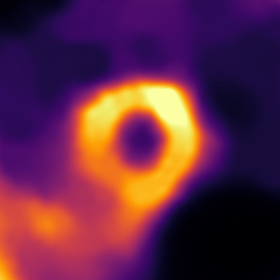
Myocardial perfusion SPECT with Tc-99m sestamibi at rest.
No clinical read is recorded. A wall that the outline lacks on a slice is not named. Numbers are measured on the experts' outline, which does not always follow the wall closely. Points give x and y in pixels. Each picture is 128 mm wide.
Short axis, apical third.
Anterior wall at x=139, y=94, lateral wall at x=185, y=143, inferior wall at x=139, y=192 and septum at x=92, y=142.
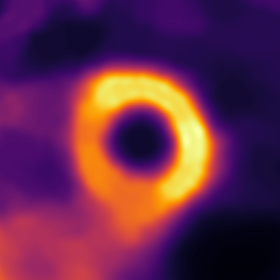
Short axis, mid-ventricle.
Anterior wall at x=144, y=86, lateral wall at x=197, y=150, inferior wall at x=144, y=208 and septum at x=87, y=150.
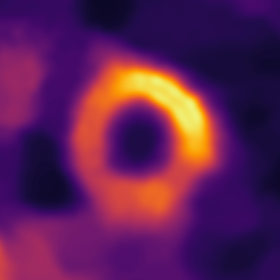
Short axis, basal third.
Anterior wall at x=145, y=81, lateral wall at x=198, y=139, inferior wall at x=146, y=202 and septum at x=88, y=139.
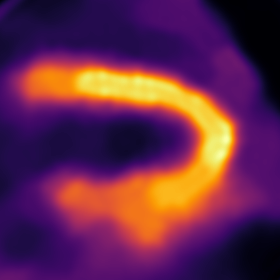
Vertical long axis.
Anterior wall at x=129, y=85, apex at x=217, y=145 and inferior wall at x=130, y=208.
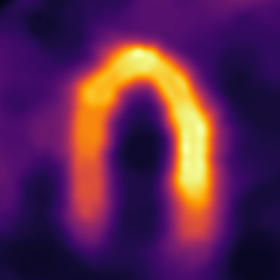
Horizontal long-axis slice.
Apex at x=137, y=61, lateral wall at x=196, y=140 and septum at x=86, y=140.